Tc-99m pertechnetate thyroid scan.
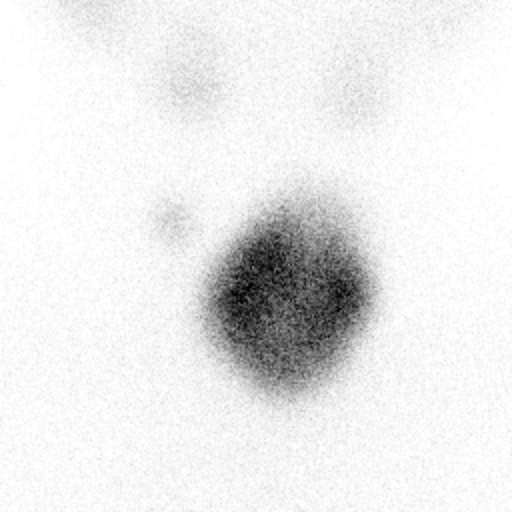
Anterior view.
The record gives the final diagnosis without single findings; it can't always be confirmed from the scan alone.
Reported diagnosis: toxic adenoma.